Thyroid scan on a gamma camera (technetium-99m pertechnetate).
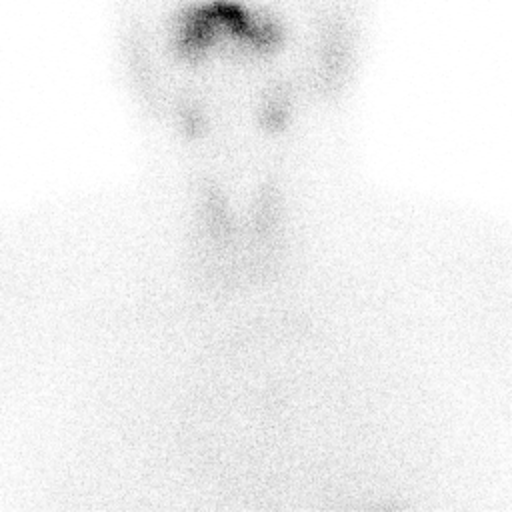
Anterior.
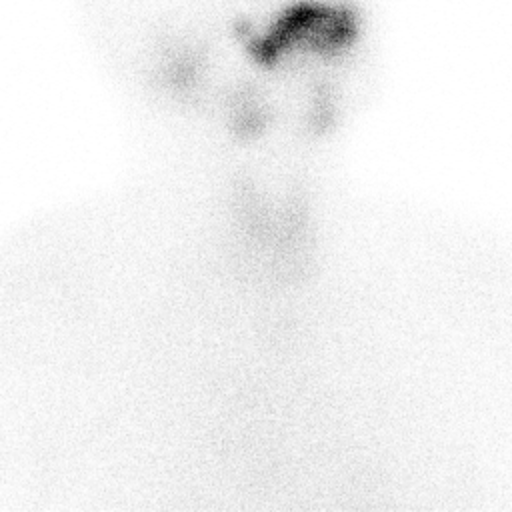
RAO.
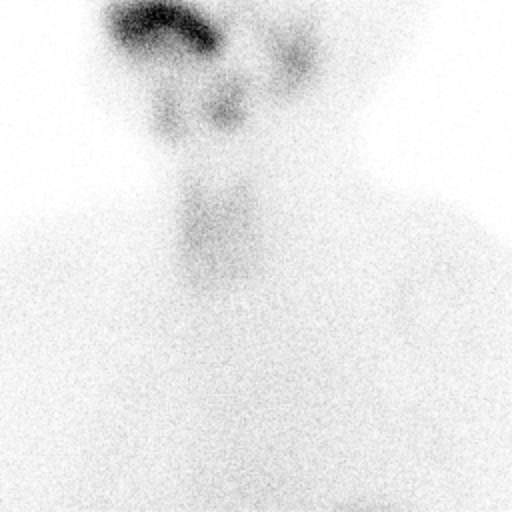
LAO.
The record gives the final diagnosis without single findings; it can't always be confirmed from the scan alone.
Reported diagnosis: diffuse goiter.